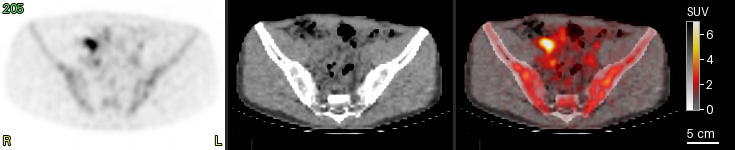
PET/CT with FDG, axial slices, top to bottom.
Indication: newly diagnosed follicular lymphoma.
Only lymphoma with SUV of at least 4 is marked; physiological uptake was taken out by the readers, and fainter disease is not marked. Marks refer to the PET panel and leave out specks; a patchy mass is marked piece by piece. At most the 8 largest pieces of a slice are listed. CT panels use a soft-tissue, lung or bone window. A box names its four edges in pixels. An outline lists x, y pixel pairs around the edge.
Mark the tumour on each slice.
Slice 205, pelvis: tumour on the right, box left=85, top=38, right=98, bottom=52, SUVmax 9.4.
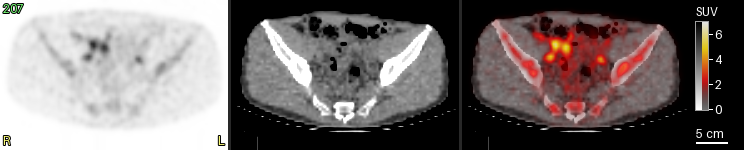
Slice 207, pelvis: tumour on the right, box left=85, top=55, right=90, bottom=60, SUVmax 5.0; on the right, box left=90, top=40, right=98, bottom=50, SUVmax 6.0; on the right, box left=100, top=43, right=108, bottom=53, SUVmax 5.5.
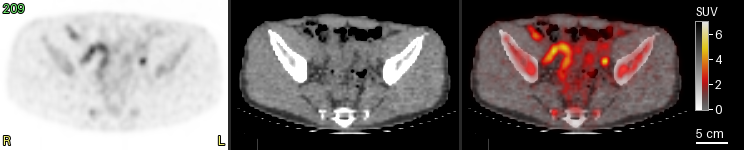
Slice 209, pelvis: tumour on the right, box left=85, top=47, right=95, bottom=60, SUVmax 5.7; on the right, box left=98, top=45, right=105, bottom=50, SUVmax 4.8.
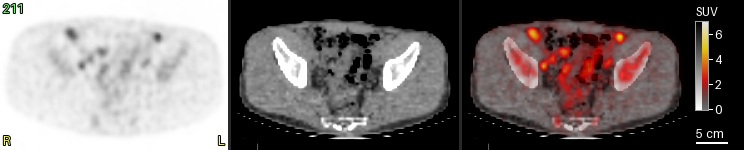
Slice 211, pelvis: tumour on the right, box left=68, top=30, right=75, bottom=38, SUVmax 4.7.
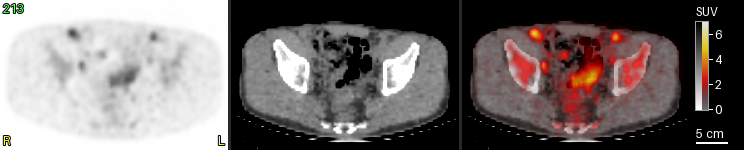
Slice 213, pelvis: tumour on the right, box left=70, top=30, right=75, bottom=37, SUVmax 5.1.
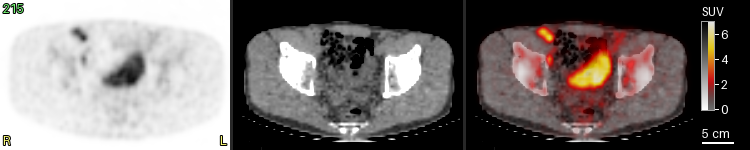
Slice 215, pelvis: tumour on the right, box left=75, top=30, right=85, bottom=40, SUVmax 5.9.
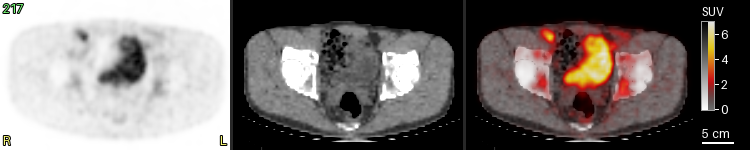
Slice 217, pelvis: tumour on the right, box left=80, top=33, right=88, bottom=40, SUVmax 5.3.
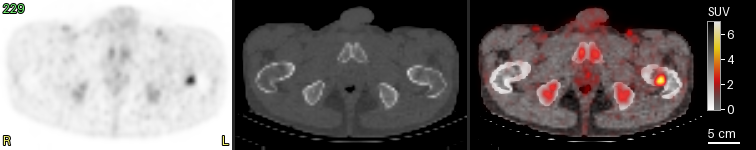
Slice 229, pelvis: tumour in bone, on the left, box left=187, top=78, right=195, bottom=83, SUVmax 6.0.
On these slices: tumour at the level of the pelvis, on both sides, SUVmax 9.4.